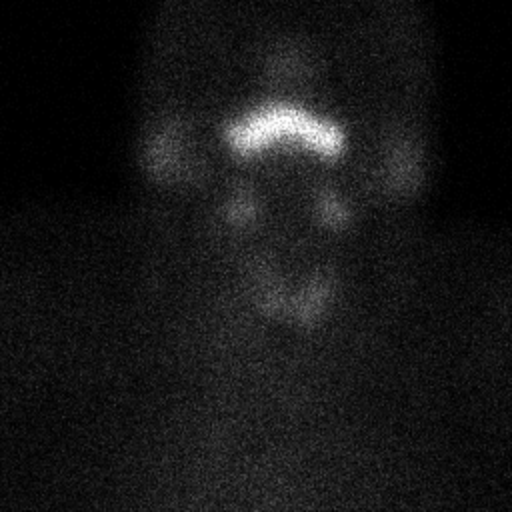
Anterior view.
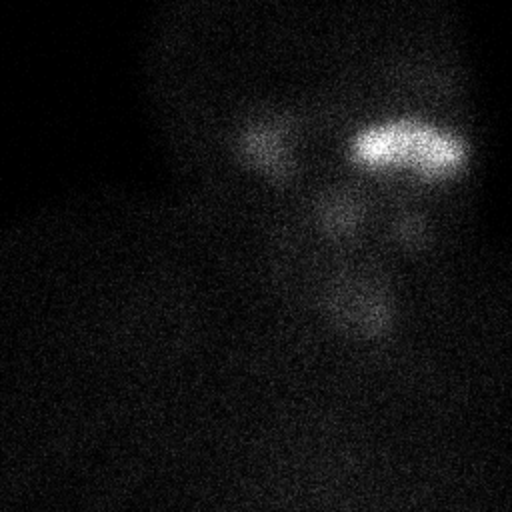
Right anterior oblique view.
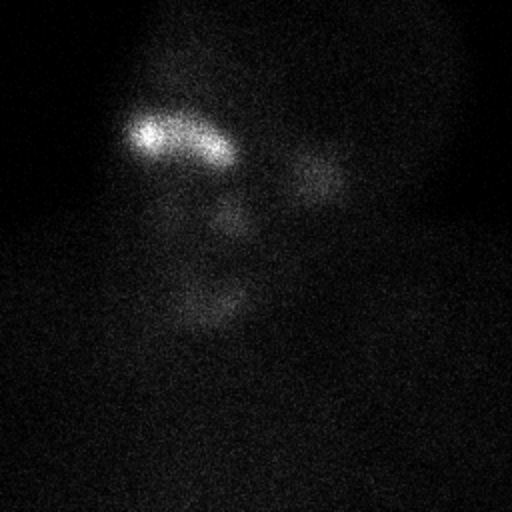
Left anterior oblique view.
Tc-99m pertechnetate thyroid scan.
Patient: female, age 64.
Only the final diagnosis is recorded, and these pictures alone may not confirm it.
Diagnosis: multinodular goiter.